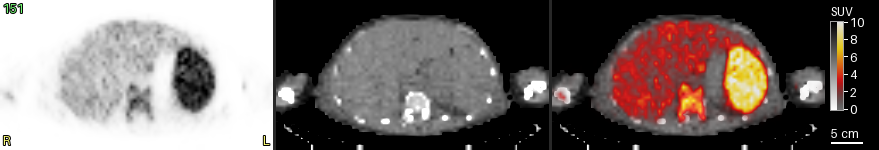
FDG PET/CT cross-sections from the top down: PET, CT and both together.
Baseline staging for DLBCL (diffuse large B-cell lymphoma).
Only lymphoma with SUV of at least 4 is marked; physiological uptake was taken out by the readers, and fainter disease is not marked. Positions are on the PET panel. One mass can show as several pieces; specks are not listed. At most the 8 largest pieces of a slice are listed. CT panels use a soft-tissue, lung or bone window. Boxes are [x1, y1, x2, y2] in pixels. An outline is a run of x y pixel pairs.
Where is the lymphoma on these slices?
Slice 151, abdomen: tumour on the left, box [147, 65, 154, 72], SUVmax 5.2.
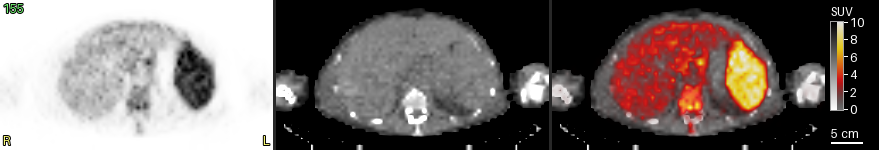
Slice 155, abdomen: tumour on the right, box [123, 58, 129, 62], SUVmax 4.8; near the midline, box [127, 58, 140, 75], SUVmax 5.5; near the midline, box [130, 48, 143, 55], SUVmax 5.2; on the left, outline 155 54 142 60 150 67 147 73 148 73 154 67, SUVmax 8.8.
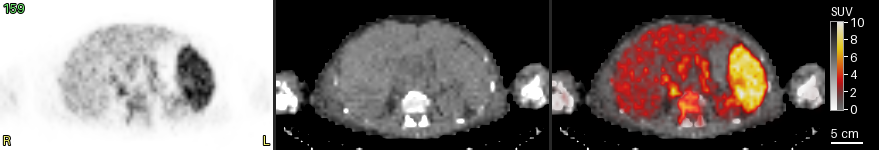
Slice 159, abdomen: tumour on the right, box [109, 75, 116, 85], SUVmax 6.3; on the right, outline 120 81 116 86 118 91 115 94 130 95 126 86, SUVmax 8.8; near the midline, box [126, 58, 136, 71], SUVmax 5.9; on the left, box [143, 55, 147, 65], SUVmax 5.3; on the left, outline 152 61 150 62 150 70 154 73 154 77 150 80 150 88 156 92 157 90 154 88 154 79 157 77 157 73 154 71 154 66 157 62, SUVmax 6.3.
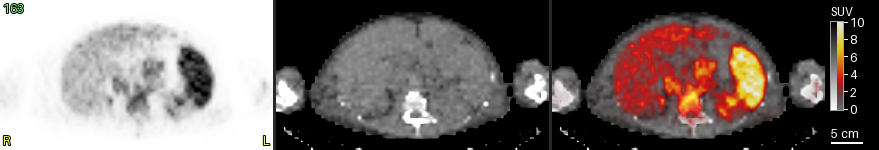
Slice 163, abdomen: tumour on the right, outline 114 75 113 88 117 92 121 89 123 95 129 95 130 87, SUVmax 6.4; near the midline, box [133, 85, 153, 95], SUVmax 6.1; on the left, outline 149 58 143 63 143 77 152 82 152 75 160 78 157 73 164 70 164 63 158 61 154 68, SUVmax 6.6.
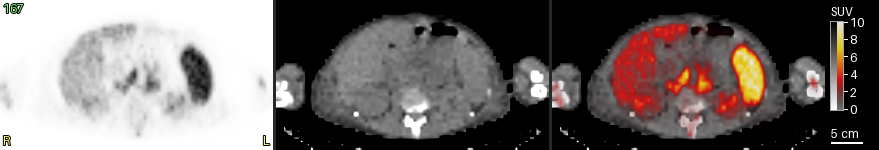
Slice 167, abdomen: tumour on the right, box [116, 82, 119, 89], SUVmax 5.3; near the midline, outline 135 67 123 86 124 93 137 80, SUVmax 8.0; on the left, box [147, 75, 160, 92], SUVmax 7.0.
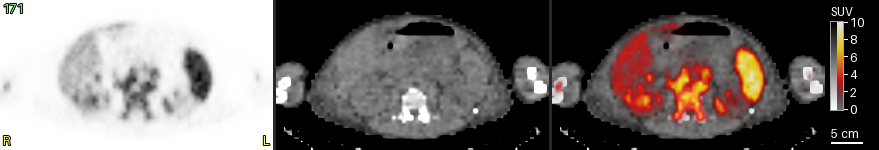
Slice 171, abdomen: tumour on the right, outline 131 68 121 82 116 83 123 95 133 95 137 70, SUVmax 8.8; on the left, outline 151 67 150 80 139 83 144 96 158 88 155 76 158 69, SUVmax 8.2.
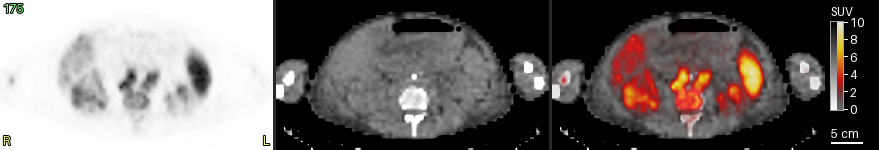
Slice 175, abdomen: tumour on the right, outline 131 68 119 83 120 92 129 92 137 80 137 73, SUVmax 9.7; on the left, outline 147 72 147 80 139 88 149 93 152 85 157 84 157 73, SUVmax 7.3.
These slices show tumour at the level of the abdomen, on both sides; the highest SUV on them is 9.7.